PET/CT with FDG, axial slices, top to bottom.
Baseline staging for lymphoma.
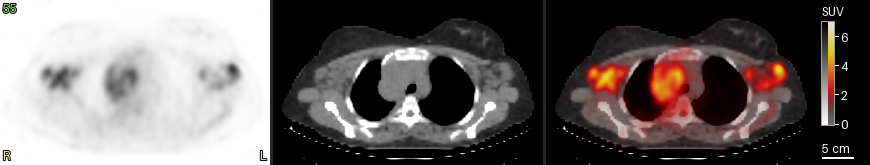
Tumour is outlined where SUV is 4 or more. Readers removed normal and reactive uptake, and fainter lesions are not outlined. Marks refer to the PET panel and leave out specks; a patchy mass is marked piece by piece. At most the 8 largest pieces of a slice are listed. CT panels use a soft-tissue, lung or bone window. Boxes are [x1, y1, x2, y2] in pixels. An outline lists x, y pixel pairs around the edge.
{"slice": 55, "level": "chest", "tumour": [{"place": "in the axilla, on the right", "box": [45, 70, 50, 75], "suv_max": 4.4}, {"place": "in the axilla, on the right", "box": [52, 70, 68, 85], "suv_max": 5.4}, {"place": "in the mediastinum, on the right", "box": [107, 82, 115, 90], "suv_max": 4.6}, {"place": "in the mediastinum, near the midline", "box": [125, 70, 135, 82], "suv_max": 4.8}, {"place": "in the axilla, on the left", "box": [230, 65, 238, 75], "suv_max": 5.5}]}
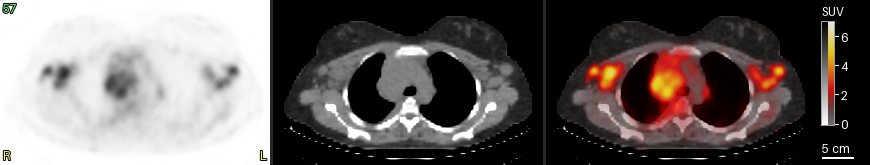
{"slice": 57, "level": "chest", "tumour": [{"place": "in the axilla, on the right", "box": [45, 68, 50, 73], "suv_max": 5.0}, {"place": "in the axilla, on the right", "box": [57, 67, 70, 85], "suv_max": 5.8}, {"place": "in the mediastinum, on the right", "outline": [111, 75, 105, 87, 119, 98, 124, 98, 133, 80, 126, 80, 122, 84, 120, 82, 123, 79, 122, 75], "suv_max": 5.3}, {"place": "in the axilla, on the left", "box": [217, 82, 222, 87], "suv_max": 4.2}, {"place": "in the axilla, on the left", "box": [230, 67, 237, 75], "suv_max": 5.1}]}
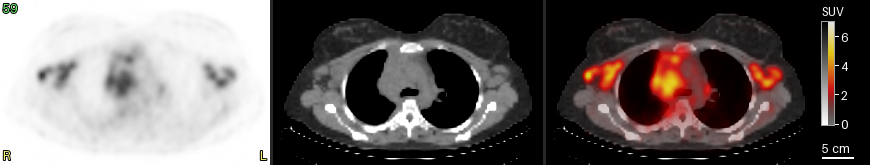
{"slice": 59, "level": "chest", "tumour": [{"place": "in the axilla, on the right", "box": [40, 72, 45, 80], "suv_max": 5.6}, {"place": "in the axilla, on the right", "box": [60, 65, 72, 80], "suv_max": 4.9}, {"place": "in the mediastinum, on the right", "outline": [125, 71, 116, 79, 112, 74, 107, 79, 108, 85, 113, 85, 117, 89, 118, 95, 124, 95, 133, 84], "suv_max": 5.1}, {"place": "in the axilla, on the left", "box": [217, 80, 225, 85], "suv_max": 4.7}]}
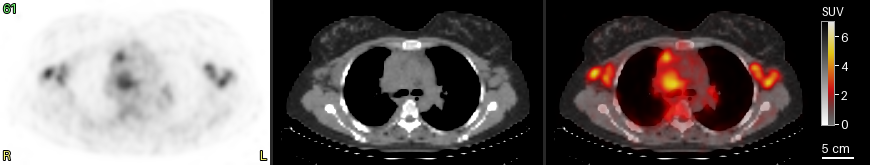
{"slice": 61, "level": "chest", "tumour": [{"place": "in the axilla, on the right", "box": [45, 70, 53, 78], "suv_max": 5.6}, {"place": "on the right", "box": [117, 55, 123, 60], "suv_max": 4.7}, {"place": "in the mediastinum, on the right", "box": [117, 77, 133, 90], "suv_max": 5.2}, {"place": "in the axilla, on the left", "box": [207, 65, 212, 70], "suv_max": 4.4}, {"place": "in the axilla, on the left", "box": [220, 80, 225, 85], "suv_max": 4.9}]}
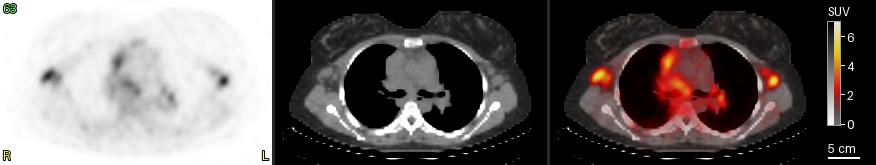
{"slice": 63, "level": "chest", "tumour": [{"place": "in the axilla, on the right", "box": [43, 70, 55, 80], "suv_max": 6.2}, {"place": "on the right", "box": [115, 58, 122, 68], "suv_max": 4.8}, {"place": "in the axilla, on the left", "box": [220, 77, 227, 85], "suv_max": 6.3}]}
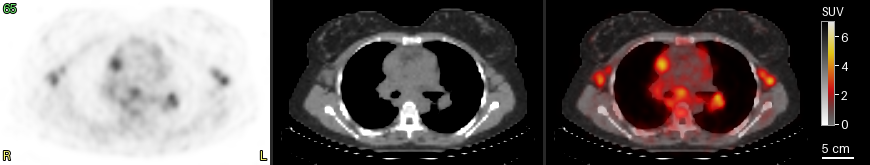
{"slice": 65, "level": "chest", "tumour": [{"place": "on the right", "box": [112, 60, 120, 70], "suv_max": 4.8}, {"place": "on the left", "box": [170, 95, 175, 102], "suv_max": 4.6}, {"place": "in the axilla, on the left", "box": [222, 78, 227, 83], "suv_max": 4.9}]}
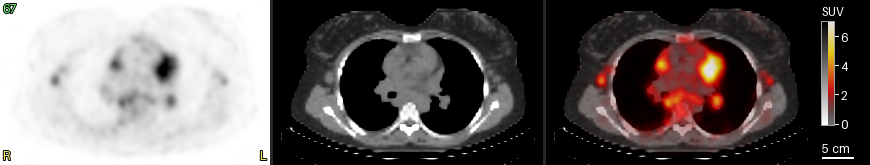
{"slice": 67, "level": "chest", "tumour": [{"place": "on the right", "box": [112, 60, 120, 68], "suv_max": 5.0}]}
These slices show tumour at the level of the chest, mostly in the mediastinum and the axilla, on both sides; the highest SUV on them is 6.3.
Histology: Hodgkin lymphoma.